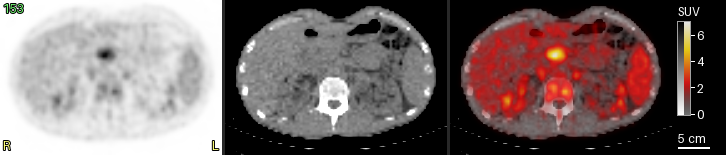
Axial 18F-FDG PET/CT slices; each shows PET in inverted grey, CT and fused PET/CT.
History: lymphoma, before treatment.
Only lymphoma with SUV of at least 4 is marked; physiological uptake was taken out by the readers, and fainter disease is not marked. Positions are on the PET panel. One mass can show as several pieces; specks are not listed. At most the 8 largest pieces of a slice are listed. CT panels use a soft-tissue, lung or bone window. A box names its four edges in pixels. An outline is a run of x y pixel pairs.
Slice 153, abdomen: tumour near the midline, box left=97, top=50, right=115, bottom=60, SUVmax 6.8.
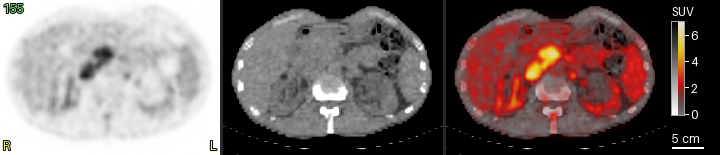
Slice 155, abdomen: tumour on the right, outline 101 47 93 53 97 59 97 64 94 65 89 62 82 69 80 77 83 80 91 78 113 56 113 51 109 47, SUVmax 6.4.
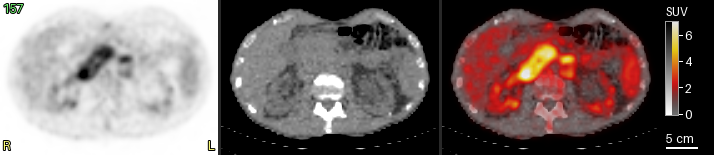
Slice 157, abdomen:
- Mainly on the right, crossing the midline, outline 101 45 75 73 78 80 94 78 103 64 115 55 112 47, SUVmax 8.4
- On the left, box left=120, top=55, right=130, bottom=63, SUVmax 6.0
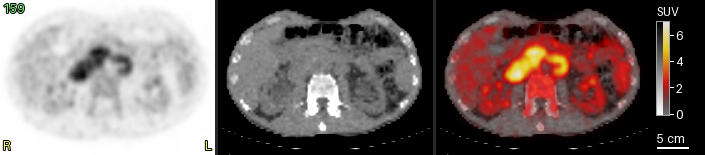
Slice 159, abdomen:
- On the right, outline 94 47 90 51 90 56 79 62 70 73 73 80 84 80 96 68 103 66 103 61 110 51 106 47, SUVmax 7.0
- On the left, outline 118 55 113 59 116 63 125 64 120 72 129 73 133 66 130 58, SUVmax 5.6
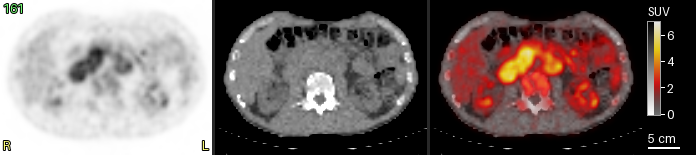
Slice 161, abdomen:
- On the right, outline 94 47 90 50 86 60 80 60 72 68 70 77 73 80 81 83 88 73 95 72 102 62 107 50, SUVmax 6.3
- On the left, box left=117, top=55, right=122, bottom=60, SUVmax 4.2
- On the left, box left=117, top=63, right=132, bottom=73, SUVmax 5.1
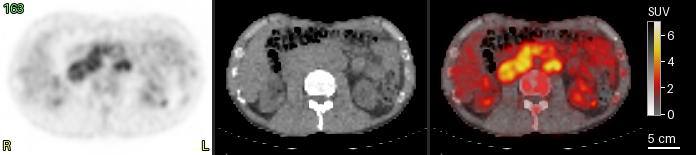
Slice 163, abdomen:
- Mainly on the right, crossing the midline, outline 96 46 86 60 76 62 70 68 73 81 77 78 82 80 86 71 90 73 97 70 100 67 100 54 112 50 111 49 109 50 104 47 100 50, SUVmax 5.6
- On the left, box left=115, top=60, right=130, bottom=70, SUVmax 5.6
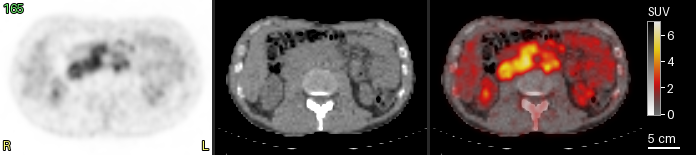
Slice 165, abdomen:
- On the right, outline 98 45 88 60 81 65 76 62 70 68 72 77 79 78 84 70 97 70 102 65 100 56 107 52 107 48 104 45, SUVmax 6.0
- On the left, box left=115, top=65, right=122, bottom=70, SUVmax 5.0
On these slices: tumour at the level of the abdomen, on both sides, SUVmax 8.4.
Tissue diagnosis: follicular lymphoma.